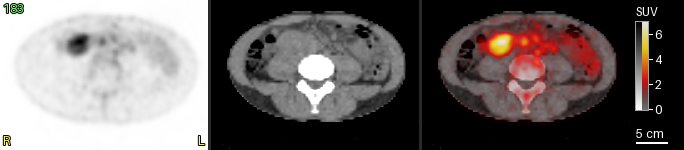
PET/CT with FDG, axial slices, top to bottom.
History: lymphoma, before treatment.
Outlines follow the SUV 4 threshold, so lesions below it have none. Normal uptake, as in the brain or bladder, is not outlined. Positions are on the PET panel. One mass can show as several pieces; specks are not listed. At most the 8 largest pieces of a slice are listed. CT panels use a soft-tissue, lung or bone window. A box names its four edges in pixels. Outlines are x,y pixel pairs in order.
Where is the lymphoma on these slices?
Slice 183, abdomen: tumour on the right, box left=68, top=35, right=88, bottom=53, SUVmax 7.2.
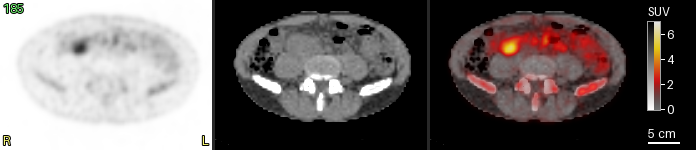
Slice 185, pelvis: tumour on the right, box left=75, top=43, right=85, bottom=53, SUVmax 5.8.
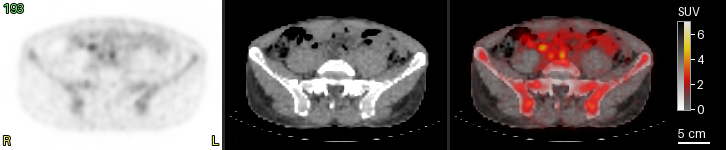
Slice 193, pelvis: tumour on the right, box left=90, top=45, right=95, bottom=50, SUVmax 4.5.
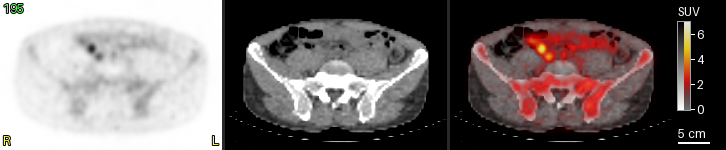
Slice 195, pelvis: tumour on the right, box left=87, top=45, right=95, bottom=53, SUVmax 6.3.
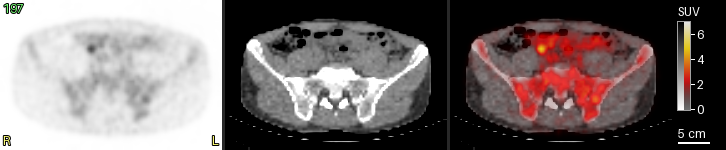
Slice 197, pelvis: tumour on the right, box left=88, top=45, right=95, bottom=52, SUVmax 5.1.
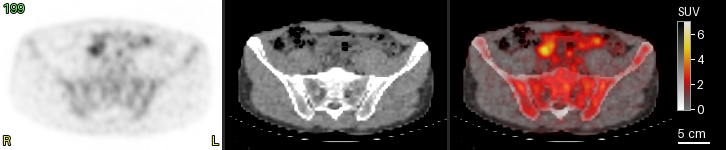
Slice 199, pelvis: tumour on the right, box left=90, top=43, right=102, bottom=55, SUVmax 5.4.
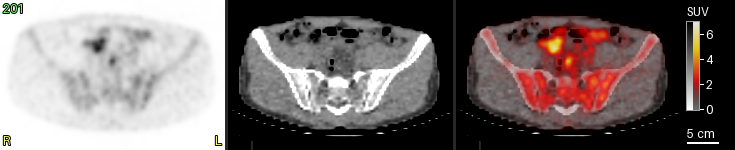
Slice 201, pelvis: tumour on the right, box left=90, top=37, right=105, bottom=52, SUVmax 6.5.
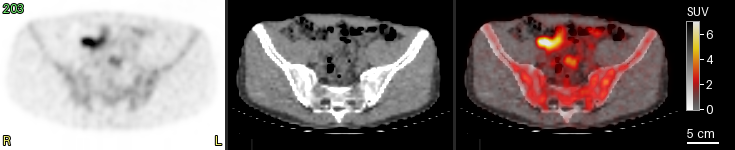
Slice 203, pelvis: tumour on the right, box left=82, top=35, right=105, bottom=50, SUVmax 8.9.
On these slices: tumour from the abdomen to the pelvis, on the right, SUVmax 8.9.
Histology: follicular lymphoma.